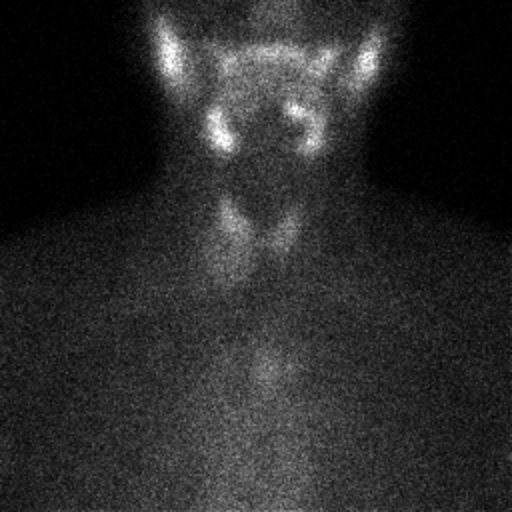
Anterior projection.
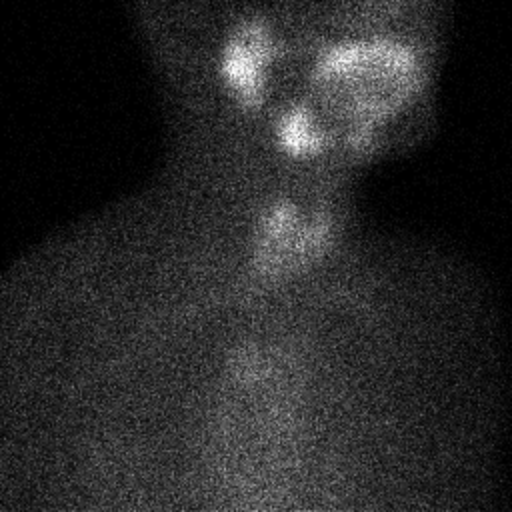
Right anterior oblique (RAO) projection.
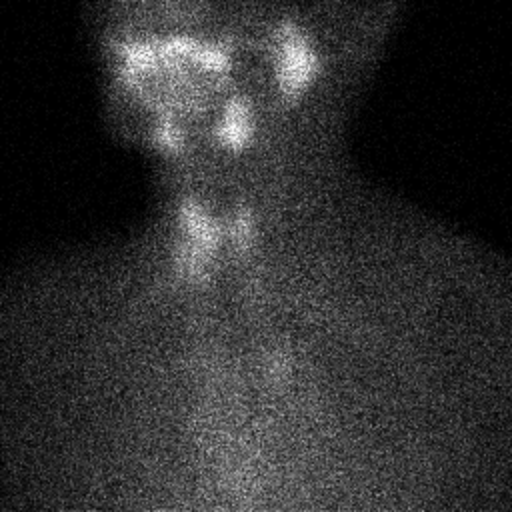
Left anterior oblique (LAO) projection.
Tc-99m pertechnetate thyroid scan.
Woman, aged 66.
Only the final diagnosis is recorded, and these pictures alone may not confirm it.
Final read: multinodular goiter.